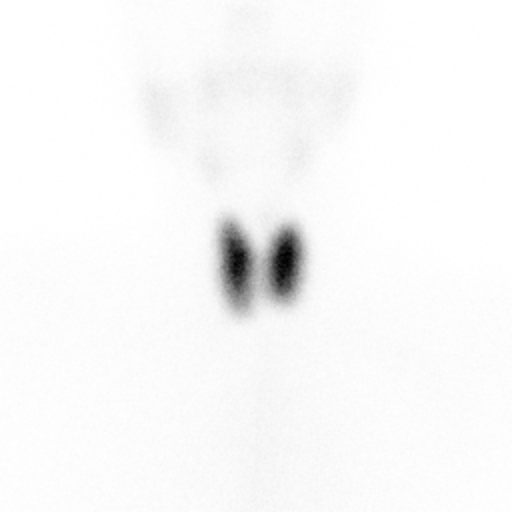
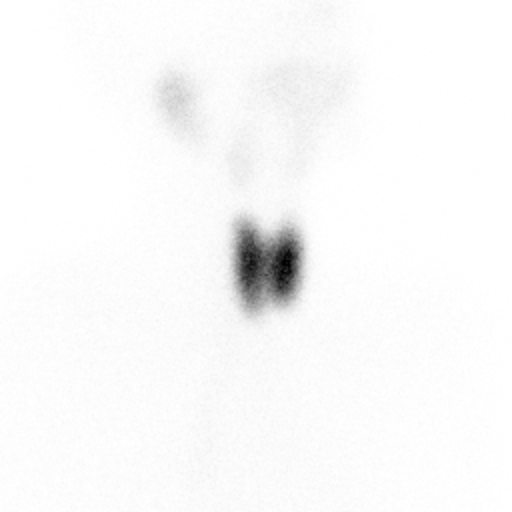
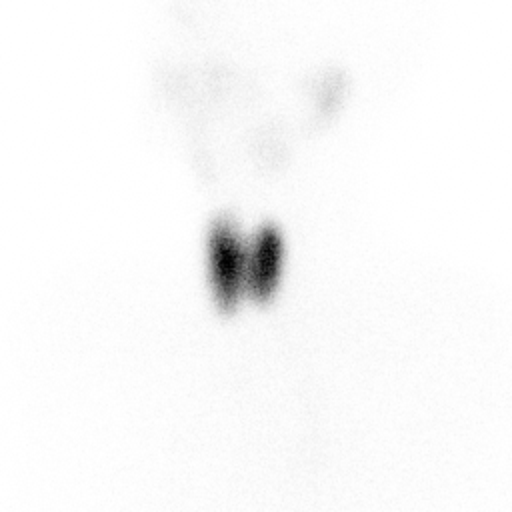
Planar thyroid scintigraphy, 99mTc-pertechnetate.
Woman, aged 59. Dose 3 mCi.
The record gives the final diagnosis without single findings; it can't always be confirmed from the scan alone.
Views: anterior, right anterior oblique and left anterior oblique
Diagnosis: diffuse goiter